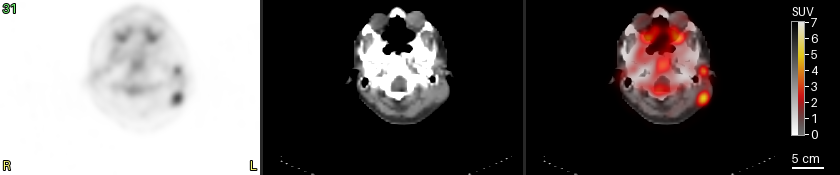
PET/CT with FDG, axial slices, top to bottom.
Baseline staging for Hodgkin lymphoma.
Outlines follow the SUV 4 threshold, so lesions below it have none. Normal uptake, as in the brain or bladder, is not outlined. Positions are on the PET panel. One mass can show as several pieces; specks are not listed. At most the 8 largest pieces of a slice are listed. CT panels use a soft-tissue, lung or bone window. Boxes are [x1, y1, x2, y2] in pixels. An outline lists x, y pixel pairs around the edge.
Slice 31, neck: tumour on the left, box [175, 95, 180, 103], SUVmax 4.9.
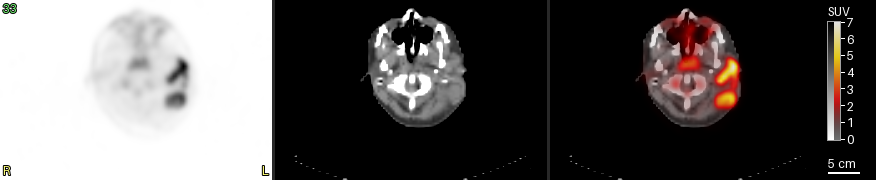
Slice 33, neck: tumour on the left, outline [180, 59, 180, 66, 170, 75, 170, 83, 187, 72, 187, 63], SUVmax 7.0; on the left, box [170, 92, 185, 103], SUVmax 5.2.
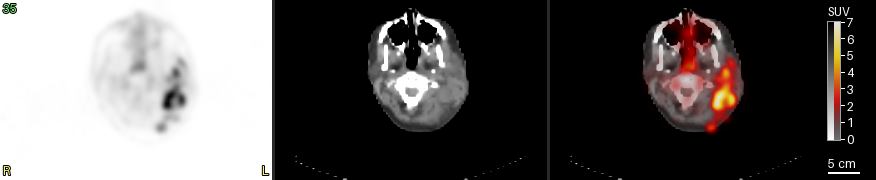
Slice 35, neck: tumour on the left, outline [174, 86, 165, 95, 165, 101, 162, 103, 165, 111, 172, 107, 172, 102, 175, 99, 180, 105, 185, 104, 185, 96, 181, 95], SUVmax 6.9; on the left, box [175, 70, 180, 77], SUVmax 4.8.
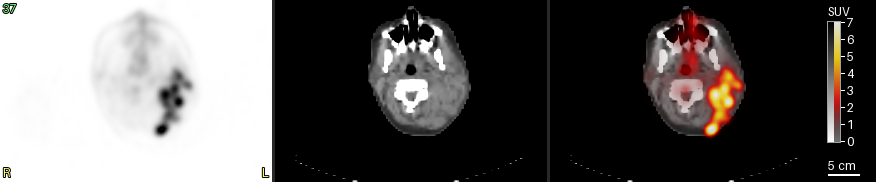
Slice 37, neck: tumour on the left, outline [176, 71, 175, 80, 170, 88, 160, 90, 160, 99, 167, 112, 165, 120, 157, 128, 158, 135, 164, 135, 167, 132, 167, 121, 175, 116, 175, 108, 182, 107, 182, 98, 177, 93, 180, 86, 177, 83, 183, 75], SUVmax 8.6; on the left, box [185, 82, 190, 87], SUVmax 4.3.
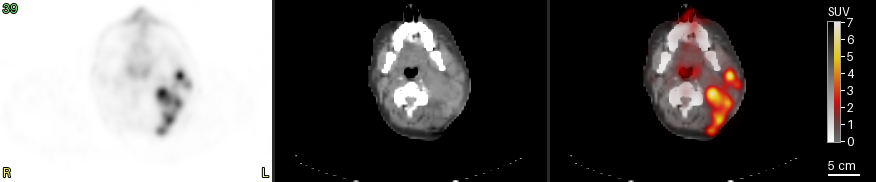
Slice 39, neck: tumour on the left, box [157, 90, 170, 102], SUVmax 6.4; on the left, box [167, 115, 172, 125], SUVmax 5.2; on the left, box [175, 100, 180, 107], SUVmax 4.6; on the left, box [177, 72, 184, 80], SUVmax 6.6.
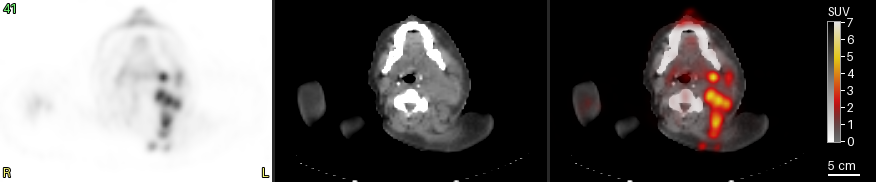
Slice 41, neck: tumour on the left, outline [158, 92, 158, 100, 166, 105, 177, 107, 171, 97, 164, 92], SUVmax 5.3; on the left, box [160, 75, 167, 80], SUVmax 5.3; on the left, box [162, 117, 170, 127], SUVmax 5.1.
On these slices: tumour at the level of the neck, on the left, SUVmax 8.6.